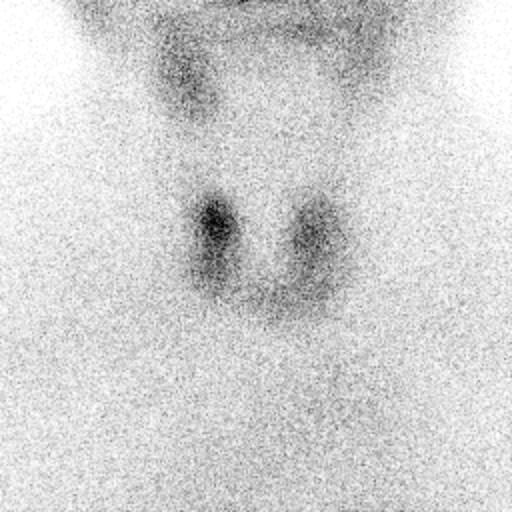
Anterior projection.
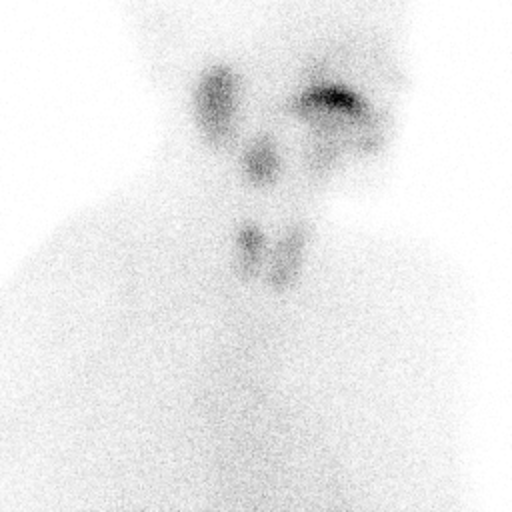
Right anterior oblique (RAO) projection.
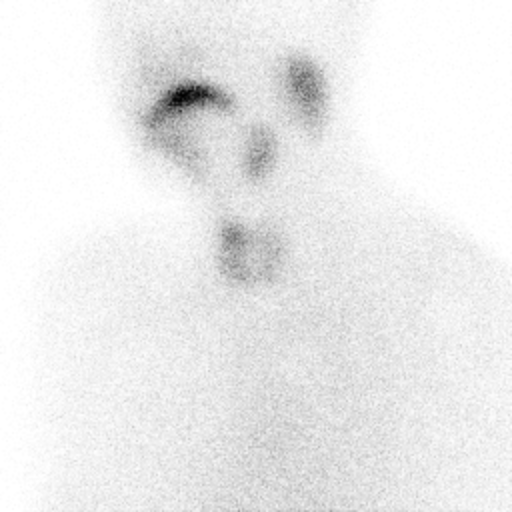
Left anterior oblique (LAO) projection.
Thyroid scintigraphy with Tc-99m pertechnetate.
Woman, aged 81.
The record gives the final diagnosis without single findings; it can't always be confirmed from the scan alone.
Diagnosis: multinodular goiter.